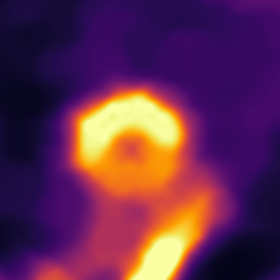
Tc-99m MIBI myocardial perfusion SPECT, CZT camera.
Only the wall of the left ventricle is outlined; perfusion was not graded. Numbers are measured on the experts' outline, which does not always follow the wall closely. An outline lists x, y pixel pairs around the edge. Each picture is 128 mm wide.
On short-axis slices the anterior wall is at the top and the septum on the left; the apex points right on the vertical and up on the horizontal long axis.
Apical short-axis slice.
Wall outline [124, 75, 161, 82, 183, 96, 196, 114, 198, 150, 195, 167, 173, 194, 131, 205, 124, 219, 117, 221, 81, 195, 67, 175, 67, 112, 74, 101, 98, 84, 114, 82].
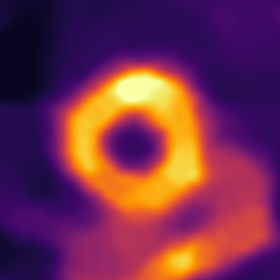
Short axis, mid-ventricle.
Wall outline [133, 51, 161, 52, 193, 75, 218, 110, 220, 160, 205, 189, 181, 200, 164, 214, 113, 218, 100, 223, 69, 178, 56, 168, 50, 152, 52, 115, 55, 106, 83, 77, 106, 60, 120, 59]; cavity [131, 129, 144, 137, 146, 153, 138, 163, 123, 163, 119, 159, 119, 139].
Mean counts as a share of the ventricle's peak: anterior wall 68%, lateral wall 62%, inferior wall 65% and septum 61%.
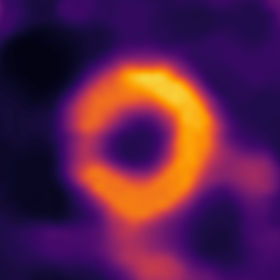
Short axis, basal third.
Wall outline [115, 53, 177, 54, 199, 75, 224, 111, 221, 180, 162, 227, 131, 227, 121, 219, 107, 218, 69, 188, 63, 153, 62, 102, 90, 71, 103, 69]; cavity [137, 122, 157, 131, 161, 145, 146, 165, 122, 165, 106, 154, 106, 136, 123, 123].
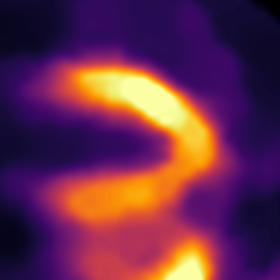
Vertical long axis.
Wall outline [97, 46, 107, 51, 127, 51, 149, 66, 161, 67, 221, 109, 225, 136, 238, 157, 225, 183, 212, 186, 203, 194, 191, 195, 179, 204, 165, 206, 157, 222, 145, 216, 122, 216, 106, 226, 56, 226, 36, 198, 43, 179, 70, 167, 140, 162, 157, 149, 153, 137, 112, 129, 101, 121, 86, 121, 77, 114, 64, 114, 37, 103, 35, 79, 39, 73, 70, 54, 90, 52].
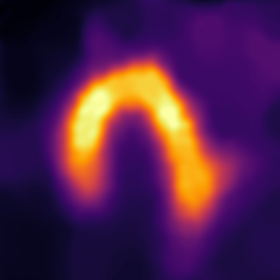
Horizontal long-axis slice.
Wall outline [144, 49, 153, 51, 174, 71, 176, 84, 207, 114, 209, 139, 228, 158, 229, 187, 223, 195, 223, 206, 190, 239, 178, 237, 165, 215, 162, 192, 155, 182, 155, 162, 147, 154, 146, 130, 141, 124, 123, 124, 117, 130, 113, 182, 86, 209, 63, 193, 63, 184, 49, 155, 54, 121, 65, 108, 66, 95, 75, 84, 96, 63].
Outlined in 3D, the left ventricular wall measures 282 mL.